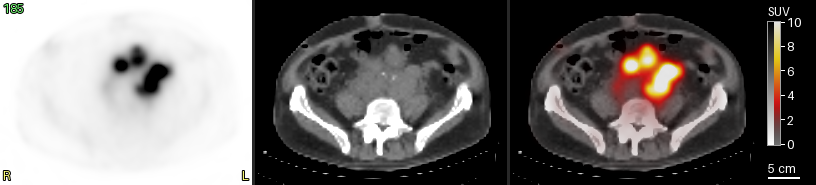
FDG PET/CT cross-sections from the top down: PET, CT and both together.
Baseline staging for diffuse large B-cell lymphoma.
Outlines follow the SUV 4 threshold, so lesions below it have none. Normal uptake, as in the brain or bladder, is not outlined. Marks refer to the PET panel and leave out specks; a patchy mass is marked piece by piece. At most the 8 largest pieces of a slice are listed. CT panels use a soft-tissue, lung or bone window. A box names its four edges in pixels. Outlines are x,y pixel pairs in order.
Slice 185, pelvis: tumour mainly on the left, crossing the midline, outline [135,45,126,55,118,55,112,61,112,72,115,75,141,73,140,81,135,83,135,95,143,100,152,100,160,94,162,84,172,77,172,65,151,60,147,56,145,48], SUVmax 21.2.
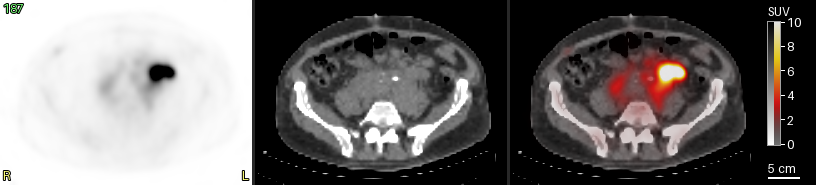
Slice 187, pelvis: tumour on the left, outline [153,62,147,66,145,90,147,92,160,87,166,80,174,80,177,75,172,65,166,62], SUVmax 20.4.
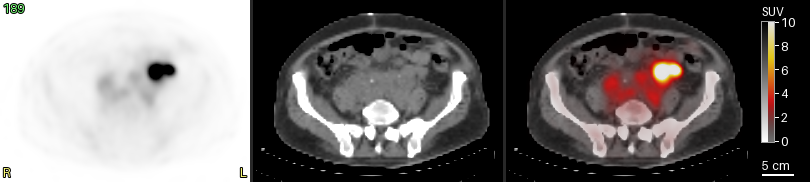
Slice 189, pelvis: tumour on the left, outline [151,62,145,71,147,79,153,85,159,85,169,77,175,77,177,70,175,65,169,62], SUVmax 21.8.
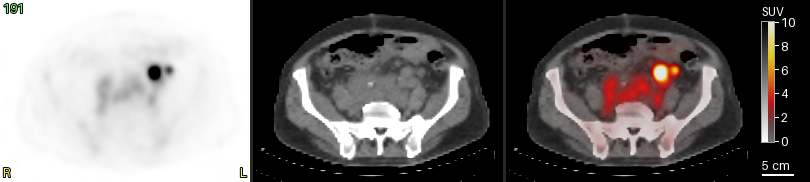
Slice 191, pelvis: tumour on the left, box left=147, top=65, right=173, bottom=85, SUVmax 23.3.
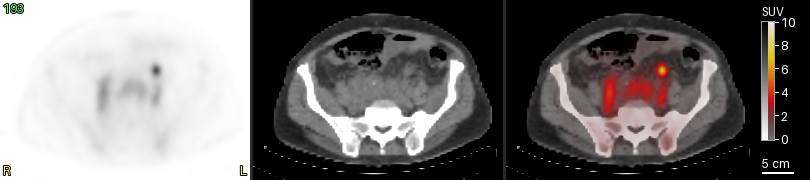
Slice 193, pelvis: tumour on the left, box left=152, top=65, right=160, bottom=75, SUVmax 7.1.
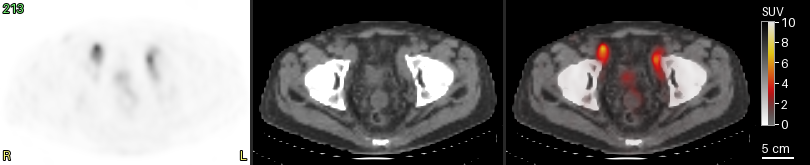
Slice 213, pelvis: tumour on the right, box left=92, top=45, right=100, bottom=58, SUVmax 6.9.
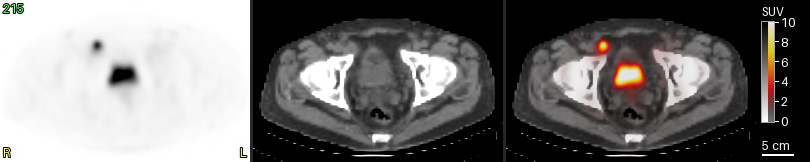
Slice 215, pelvis: tumour on the right, box left=92, top=40, right=103, bottom=52, SUVmax 8.9.
On these slices: tumour at the level of the pelvis, on both sides, SUVmax 23.3.